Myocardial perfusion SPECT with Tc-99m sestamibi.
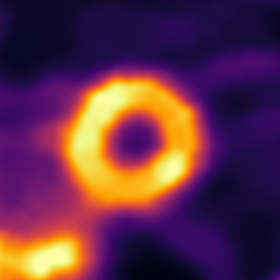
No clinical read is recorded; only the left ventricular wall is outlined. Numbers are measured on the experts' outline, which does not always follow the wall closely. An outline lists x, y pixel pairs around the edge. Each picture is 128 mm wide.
On short-axis slices the anterior wall is at the top and the septum on the left; the apex points right on the vertical and up on the horizontal long axis.
Short axis, apical third.
Wall outline [118, 71, 146, 71, 161, 80, 174, 81, 192, 106, 199, 173, 154, 212, 82, 211, 72, 199, 67, 173, 55, 155, 55, 129, 71, 110, 75, 94]; cavity [129, 124, 146, 125, 151, 133, 151, 147, 137, 159, 121, 158, 112, 148].
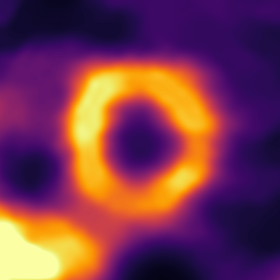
Mid-ventricular short-axis slice.
Wall outline [159, 60, 184, 62, 212, 93, 218, 157, 210, 180, 173, 219, 96, 218, 80, 206, 69, 188, 61, 125, 69, 83, 89, 61]; cavity [131, 105, 142, 105, 158, 116, 174, 142, 174, 154, 143, 182, 135, 184, 128, 183, 121, 169, 113, 164, 110, 149, 114, 124].
Mean counts as a share of the ventricle's peak: anterior wall 71%, lateral wall 67%, inferior wall 66% and septum 76%.
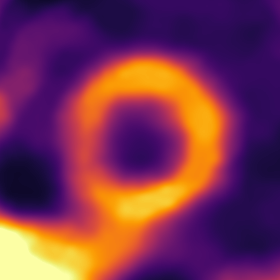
Basal short-axis slice.
Wall outline [125, 58, 181, 60, 216, 93, 230, 115, 216, 180, 201, 198, 159, 226, 110, 225, 100, 217, 89, 216, 82, 204, 70, 99, 101, 69]; cavity [119, 103, 153, 103, 168, 114, 182, 137, 180, 158, 171, 172, 152, 174, 144, 181, 124, 181, 97, 161, 101, 128].
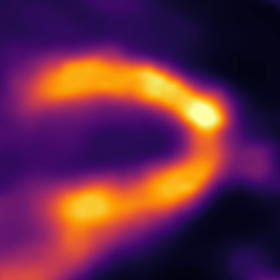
Vertical long axis.
Wall outline [106, 55, 123, 61, 136, 60, 145, 66, 164, 66, 192, 85, 204, 85, 222, 95, 228, 126, 222, 137, 221, 175, 203, 198, 176, 212, 58, 229, 45, 216, 58, 188, 108, 179, 119, 185, 132, 184, 143, 174, 160, 170, 189, 144, 184, 127, 156, 109, 120, 105, 111, 99, 50, 108, 36, 101, 32, 78, 39, 67].
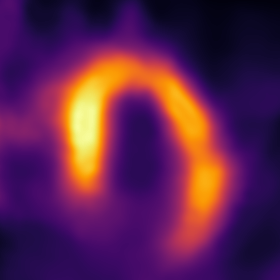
Horizontal long-axis slice.
Wall outline [112, 49, 161, 61, 218, 135, 217, 146, 227, 164, 223, 204, 214, 223, 194, 239, 185, 236, 179, 210, 185, 164, 170, 143, 170, 129, 136, 87, 117, 99, 109, 117, 112, 145, 104, 155, 98, 192, 78, 194, 65, 179, 62, 148, 53, 119, 56, 93].
Volume of the experts' 3D outline of the wall: 245 mL.